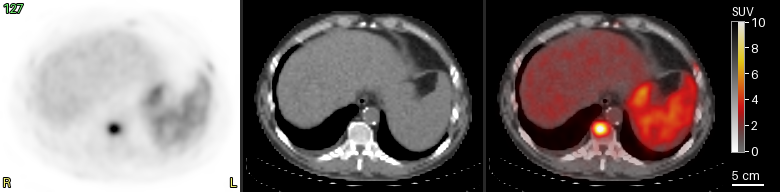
Axial 18F-FDG PET/CT slices; each shows PET in inverted grey, CT and fused PET/CT.
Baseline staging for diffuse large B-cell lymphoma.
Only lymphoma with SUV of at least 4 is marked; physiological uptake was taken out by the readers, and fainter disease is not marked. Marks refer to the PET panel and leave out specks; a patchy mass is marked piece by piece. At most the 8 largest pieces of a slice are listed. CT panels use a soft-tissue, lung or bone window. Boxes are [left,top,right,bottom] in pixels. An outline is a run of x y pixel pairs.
Slice 127, diaphragm:
- In bone, near the midline, box [107,122,123,135], SUVmax 12.0
- On the left, box [147,85,163,107], SUVmax 5.8
- In the spleen, outline 188 97 181 115 177 112 166 112 155 118 158 132 163 131 163 126 167 122 174 120 182 125 177 128 175 137 182 137 183 131 187 127 192 127 195 124 193 115 195 105 193 98, SUVmax 5.0
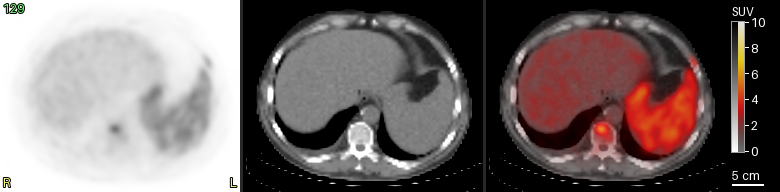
Slice 129, diaphragm:
- In bone, near the midline, box [110,125,120,132], SUVmax 5.4
- On the left, box [145,87,160,107], SUVmax 5.1
- In the spleen, outline 195 90 187 101 187 111 192 113 189 125 185 123 184 117 176 122 173 118 178 111 173 110 166 117 153 115 155 121 152 123 153 130 162 132 166 125 174 125 177 128 175 139 187 142 193 136 193 128 190 126 196 120 201 120 205 125 205 124 205 105 198 101 198 98 205 94 202 90 198 92, SUVmax 5.0
- On the left, box [160,135,165,147], SUVmax 4.2
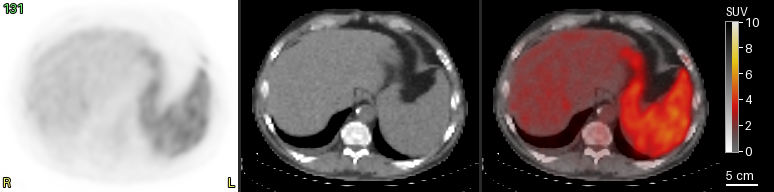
Slice 131, abdomen:
- In the spleen, outline 199 82 185 101 185 118 183 120 174 117 173 110 168 110 154 122 145 121 148 127 154 127 156 130 167 125 169 130 174 130 173 142 179 142 183 146 181 150 181 151 192 140 198 142 200 132 205 127 205 115 190 103 196 97 203 104 203 85, SUVmax 5.3
- On the left, box [155,137,163,145], SUVmax 4.3
- On the left, box [200,72,205,80], SUVmax 4.3
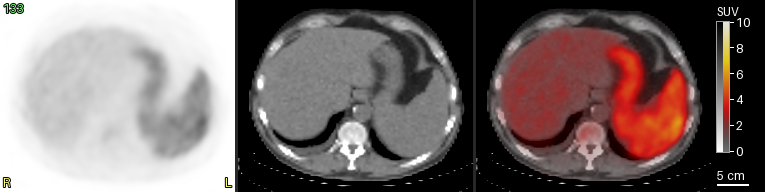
Slice 133, abdomen:
- On the left, box [142,115,150,127], SUVmax 4.2
- On the left, box [152,127,157,132], SUVmax 4.1
- In the spleen, outline 200 75 190 90 185 111 179 117 168 115 160 125 160 134 163 137 170 137 174 132 177 136 179 145 184 142 197 142 205 134 205 129 208 126 205 100 203 99 205 78, SUVmax 6.1
- In the spleen, box [160,145,167,152], SUVmax 4.2
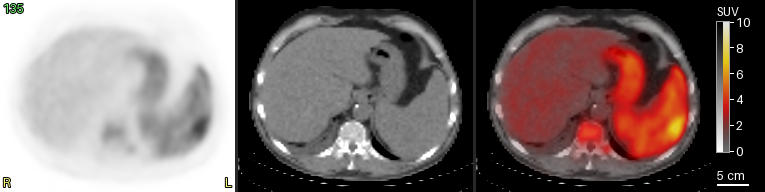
Slice 135, abdomen: tumour in the spleen, outline 198 70 200 79 190 85 190 101 181 117 176 120 168 120 163 125 159 125 154 117 142 118 143 130 146 132 151 130 155 137 160 139 160 152 165 155 171 150 175 152 178 148 177 145 173 146 175 138 173 133 188 120 190 126 182 131 177 138 178 142 191 145 194 142 200 142 208 131 210 113 205 108 203 91 208 89 208 76, SUVmax 7.5.
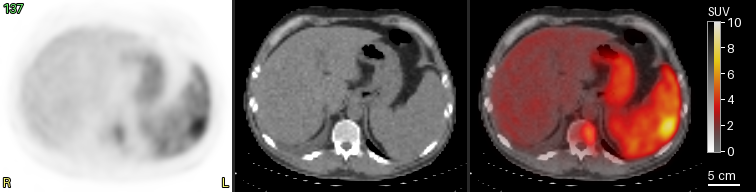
Slice 137, abdomen:
- On the left, box [147,125,150,130], SUVmax 4.0
- In the spleen, outline 197 70 197 82 202 88 196 90 194 85 190 85 187 90 185 110 178 117 168 117 162 131 155 135 157 151 161 155 166 155 170 151 170 143 172 140 177 146 172 151 182 152 186 142 197 142 205 134 207 121 210 119 207 114 210 111 210 96 207 93 205 76, SUVmax 8.4
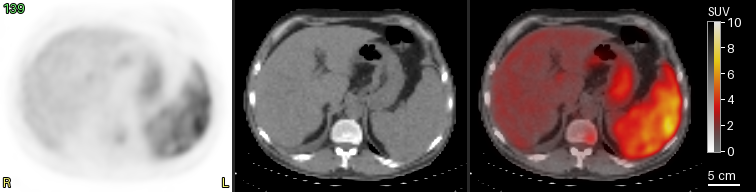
Slice 139, abdomen: tumour in the spleen, outline 202 85 200 90 190 87 187 90 187 103 178 112 165 110 162 113 163 117 168 115 170 117 170 128 165 130 157 143 158 155 166 155 167 146 173 145 175 148 170 154 181 155 205 134 210 121 210 93 207 91 207 85, SUVmax 7.6.
These slices show tumour from the diaphragm to the abdomen, mostly in the spleen; the highest SUV on them is 12.0.